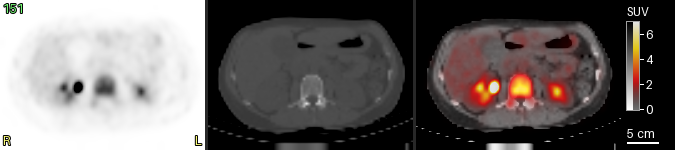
FDG PET/CT cross-sections from the top down: PET, CT and both together.
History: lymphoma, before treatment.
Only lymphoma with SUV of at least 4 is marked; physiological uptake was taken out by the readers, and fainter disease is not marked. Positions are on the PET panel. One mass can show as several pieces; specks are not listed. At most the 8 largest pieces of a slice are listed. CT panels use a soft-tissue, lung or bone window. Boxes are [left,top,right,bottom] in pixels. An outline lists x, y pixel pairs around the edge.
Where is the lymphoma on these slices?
Slice 151, abdomen: tumour in bone, near the midline, box [95,80,113,95], SUVmax 5.5.
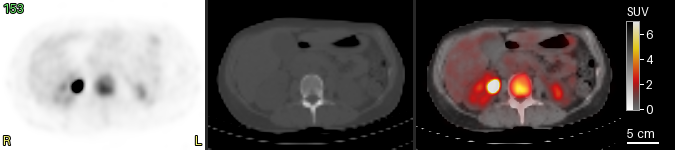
Slice 153, abdomen: tumour in bone, near the midline, box [98,82,110,95], SUVmax 5.4.
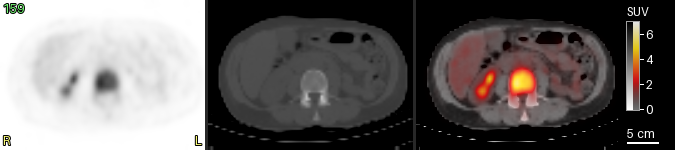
Slice 159, abdomen: tumour in bone, near the midline, box [97,73,115,90], SUVmax 5.7.
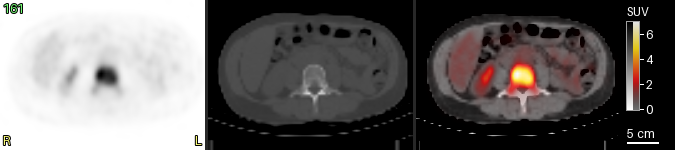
Slice 161, abdomen: tumour in bone, near the midline, box [95,67,118,85], SUVmax 7.1.
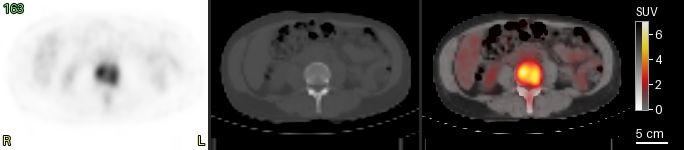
Slice 163, abdomen: tumour in bone, near the midline, box [95,65,118,83], SUVmax 6.0.
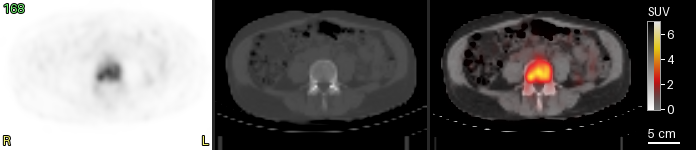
Slice 168, abdomen: tumour in bone, near the midline, outline [108, 68, 96, 76, 100, 81, 106, 76, 116, 78, 120, 74, 119, 67, 114, 70], SUVmax 5.1.
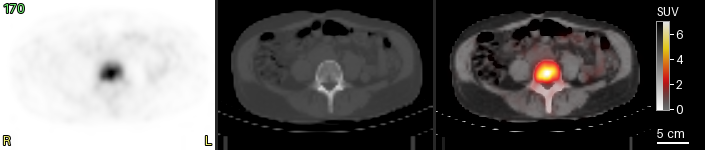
Slice 170, abdomen: tumour in bone, near the midline, box [102,65,120,80], SUVmax 7.5.
On these slices: tumour at the level of the abdomen, in bone, near the midline, SUVmax 7.5.
Tissue diagnosis: DLBCL (diffuse large B-cell lymphoma).